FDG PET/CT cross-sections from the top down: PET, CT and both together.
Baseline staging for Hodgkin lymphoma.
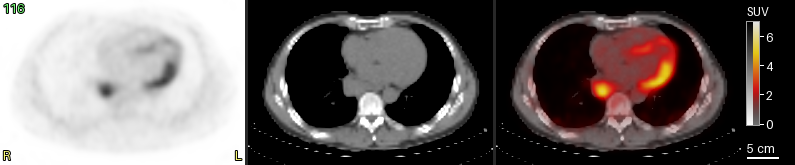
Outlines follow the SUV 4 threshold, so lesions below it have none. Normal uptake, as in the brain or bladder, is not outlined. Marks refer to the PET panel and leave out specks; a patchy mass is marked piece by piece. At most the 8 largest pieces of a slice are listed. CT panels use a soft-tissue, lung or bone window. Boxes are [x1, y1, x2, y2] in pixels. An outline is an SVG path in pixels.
Slice 116, chest: tumour on the right, box [100, 85, 112, 95], SUVmax 5.4.
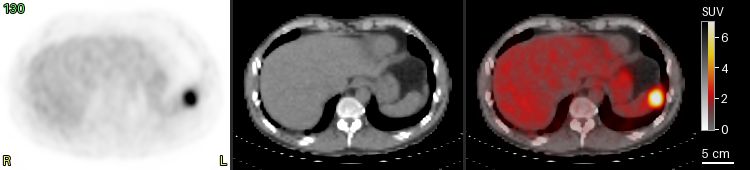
Slice 130, abdomen: tumour in the spleen, box [182, 90, 198, 108], SUVmax 8.8.
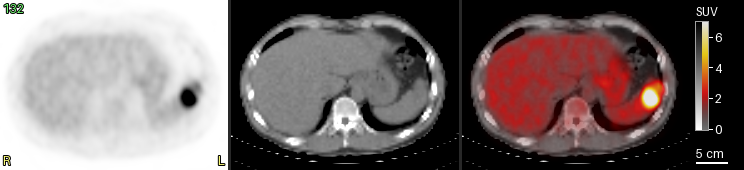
Slice 132, abdomen: tumour in the spleen, box [180, 87, 198, 108], SUVmax 10.5.
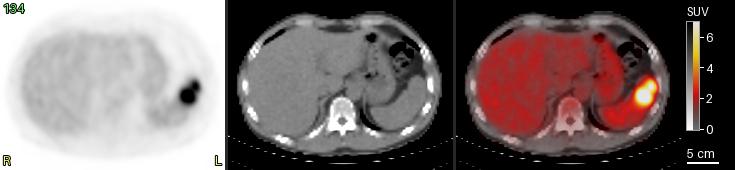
Slice 134, abdomen: tumour in the spleen, outline M193 80L180 91V102L183 105H194L198 99L200 83Z, SUVmax 9.9.
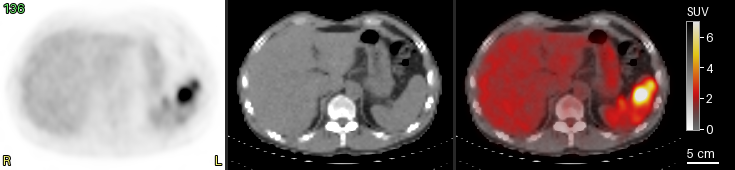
Slice 136, abdomen: tumour in the spleen, box [177, 80, 198, 105], SUVmax 10.6.
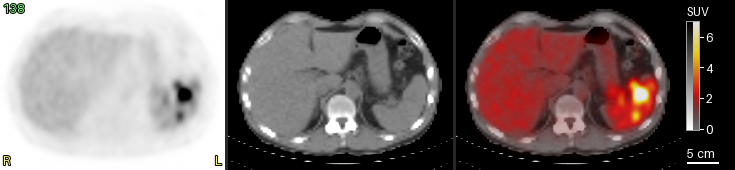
Slice 138, abdomen: tumour in the spleen, box [175, 82, 193, 105], SUVmax 11.4.
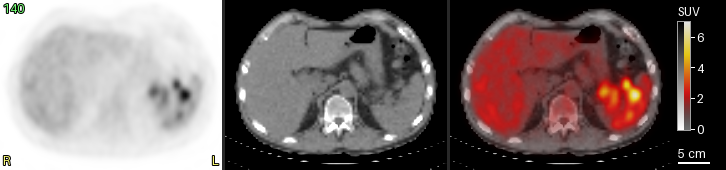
Slice 140, abdomen: tumour in the spleen, outline M175 80V90L180 92V100L183 102L189 100L190 91L184 90L175 79Z, SUVmax 6.7.
These slices show tumour from the chest to the abdomen, mostly in the spleen, on both sides; the highest SUV on them is 11.4.